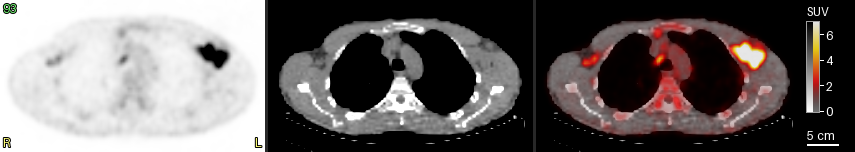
PET/CT with FDG, axial slices, top to bottom.
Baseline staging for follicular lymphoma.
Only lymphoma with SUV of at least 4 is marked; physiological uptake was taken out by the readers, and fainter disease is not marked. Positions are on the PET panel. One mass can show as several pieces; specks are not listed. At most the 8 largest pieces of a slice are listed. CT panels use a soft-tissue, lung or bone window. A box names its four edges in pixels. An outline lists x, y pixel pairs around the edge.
Slice 93, chest:
- In the mediastinum, on the right, box left=120, top=57, right=125, bottom=62, SUVmax 4.7
- In the axilla, on the left, outline [208, 42, 204, 47, 200, 45, 197, 51, 203, 60, 211, 62, 219, 70, 230, 56, 227, 50, 217, 50, 212, 42], SUVmax 13.0
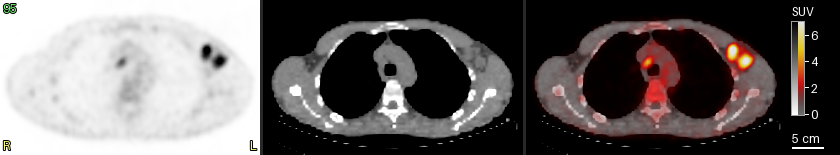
Slice 95, chest:
- In the mediastinum, on the right, box left=120, top=60, right=125, bottom=65, SUVmax 4.8
- In the axilla, on the left, box left=202, top=45, right=213, bottom=60, SUVmax 9.7
- In the axilla, on the left, box left=212, top=55, right=225, bottom=68, SUVmax 7.9
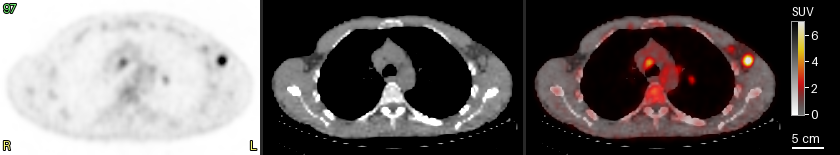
Slice 97, chest: tumour in the axilla, on the left, box left=217, top=55, right=228, bottom=65, SUVmax 8.8.
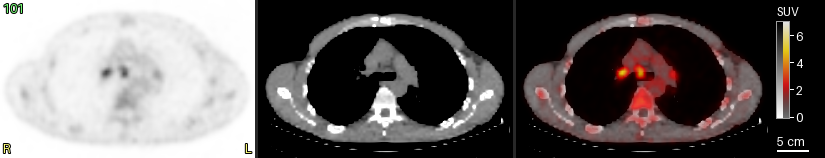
Slice 101, chest:
- On the right, box left=103, top=70, right=110, bottom=75, SUVmax 5.1
- In the mediastinum, near the midline, box left=122, top=70, right=128, bottom=75, SUVmax 4.9
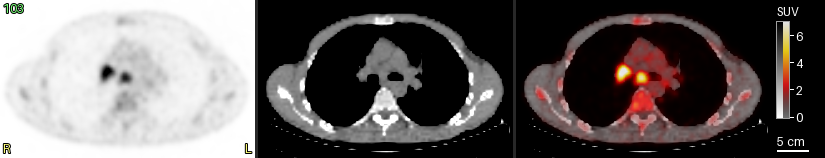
Slice 103, chest:
- On the right, box left=102, top=65, right=115, bottom=80, SUVmax 8.1
- In the mediastinum, near the midline, box left=120, top=73, right=130, bottom=83, SUVmax 6.4
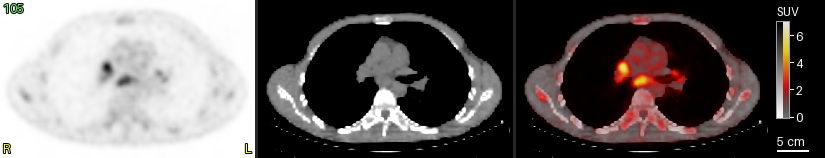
Slice 105, chest:
- On the right, box left=102, top=63, right=113, bottom=73, SUVmax 6.6
- In the mediastinum, near the midline, box left=118, top=78, right=130, bottom=85, SUVmax 5.2
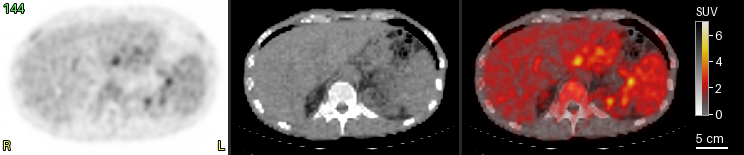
Slice 144, abdomen: tumour in the spleen, box left=165, top=78, right=173, bottom=85, SUVmax 5.7.
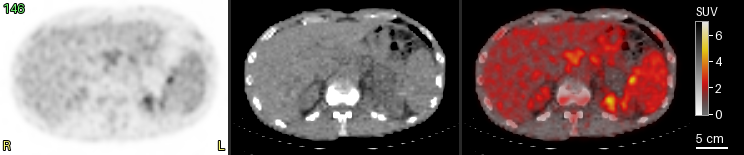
Slice 146, abdomen: tumour in the spleen, box left=168, top=77, right=173, bottom=83, SUVmax 5.0.
These slices show tumour from the chest to the abdomen, mostly in the axilla and the mediastinum, on both sides; the highest SUV on them is 13.0.